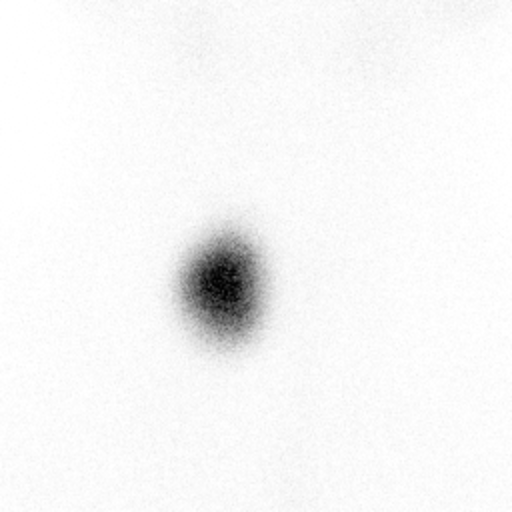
Anterior.
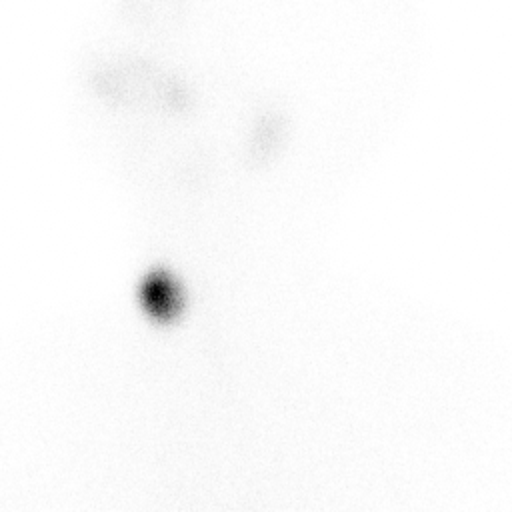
LAO.
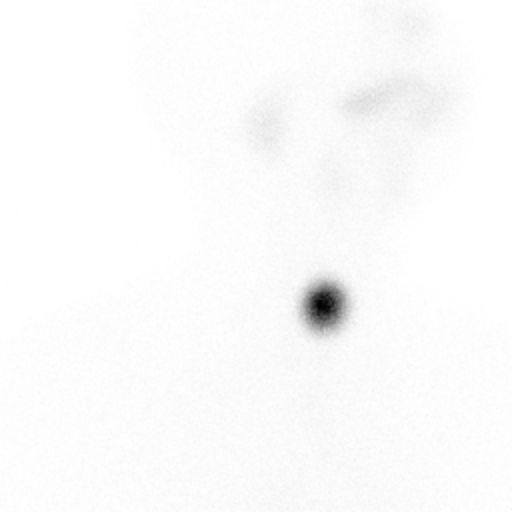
RAO.
Thyroid scan on a gamma camera (technetium-99m pertechnetate).
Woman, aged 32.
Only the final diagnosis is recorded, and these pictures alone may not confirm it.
{"views": ["anterior", "left anterior oblique", "right anterior oblique"], "diagnosis": "nodular goiter"}